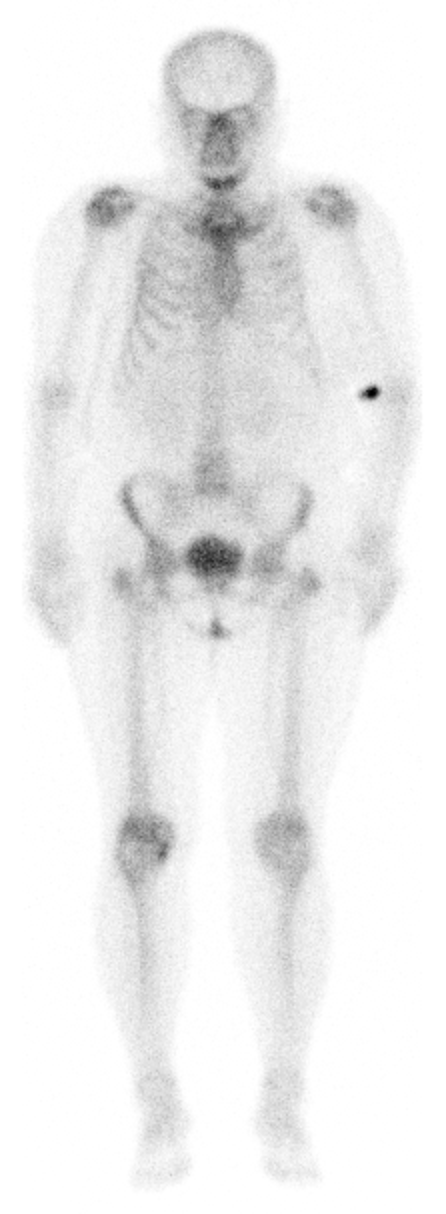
Anterior view.
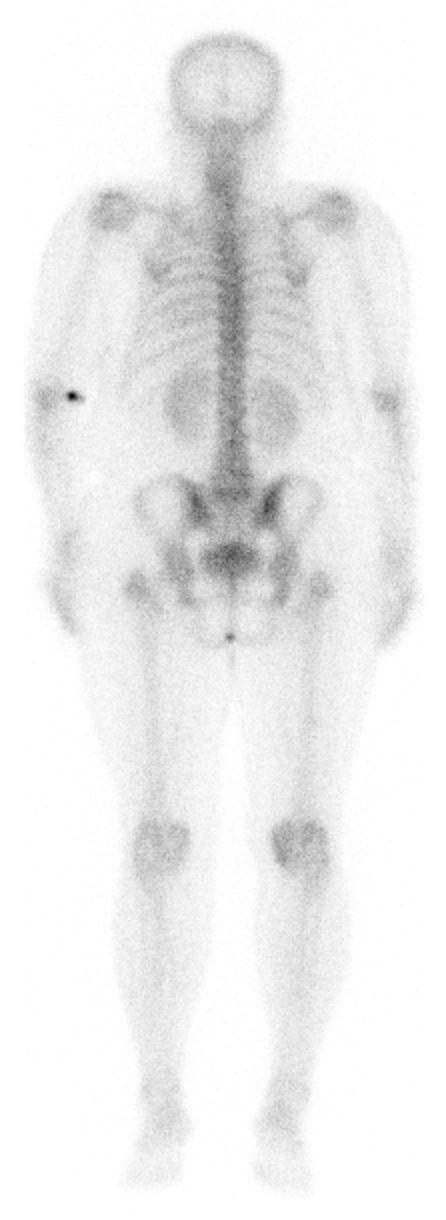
Posterior view.
Whole-body Tc-99m MDP bone scan.
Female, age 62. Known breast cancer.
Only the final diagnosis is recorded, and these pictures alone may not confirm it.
Impression: no bone metastases.